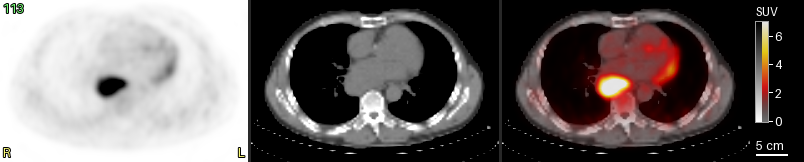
FDG PET/CT cross-sections from the top down: PET, CT and both together.
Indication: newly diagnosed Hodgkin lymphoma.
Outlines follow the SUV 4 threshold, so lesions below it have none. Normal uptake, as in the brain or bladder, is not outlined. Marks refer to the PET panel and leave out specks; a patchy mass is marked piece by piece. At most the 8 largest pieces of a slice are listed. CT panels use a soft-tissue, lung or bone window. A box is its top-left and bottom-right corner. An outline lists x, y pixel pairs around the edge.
Slice 113, chest: tumour in the mediastinum, on the right, outline [104, 77, 98, 80, 98, 92, 103, 97, 117, 95, 129, 86, 122, 77], SUVmax 10.3.
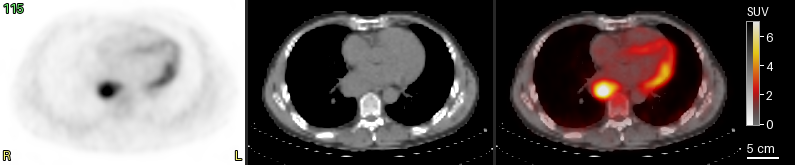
Slice 115, chest: tumour in the mediastinum, on the right, box (97, 82), (120, 98), SUVmax 8.5.
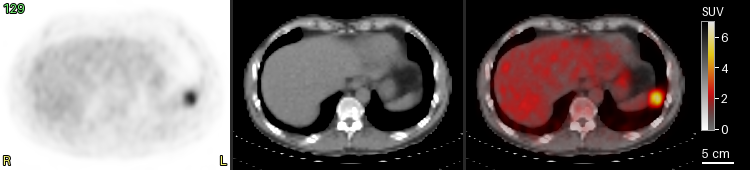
Slice 129, diaphragm: tumour in the spleen, box (185, 92), (195, 105), SUVmax 6.2.
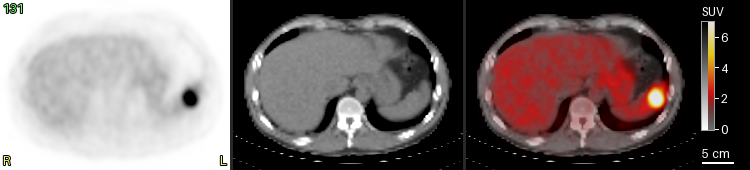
Slice 131, abdomen: tumour in the spleen, box (182, 87), (198, 108), SUVmax 10.2.
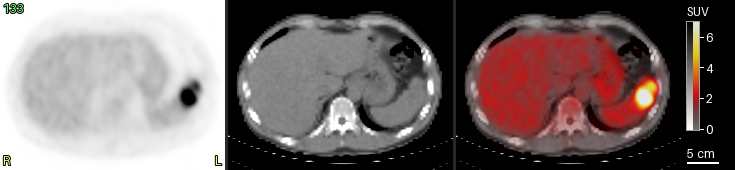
Slice 133, abdomen: tumour in the spleen, outline [191, 82, 180, 91, 180, 102, 184, 108, 191, 108, 198, 101, 200, 86, 196, 82], SUVmax 10.7.
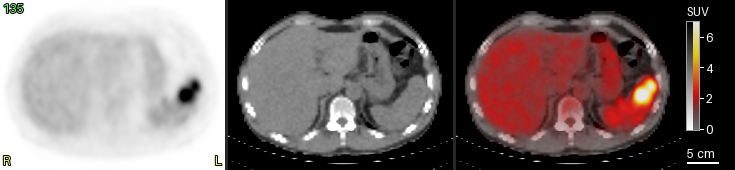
Slice 135, abdomen: tumour in the spleen, outline [193, 80, 186, 87, 181, 87, 177, 94, 177, 99, 183, 105, 189, 105, 200, 92, 200, 83], SUVmax 9.8.
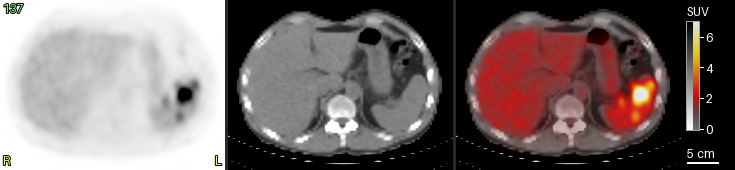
Slice 137, abdomen: tumour in the spleen, box (177, 82), (198, 105), SUVmax 11.4.
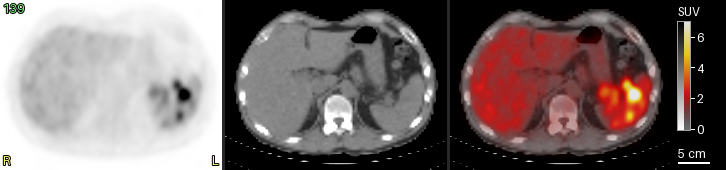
Slice 139, abdomen: tumour in the spleen, box (175, 82), (192, 103), SUVmax 9.6.
These slices show tumour from the chest to the abdomen, in the spleen and the mediastinum, on both sides; the highest SUV on them is 11.4.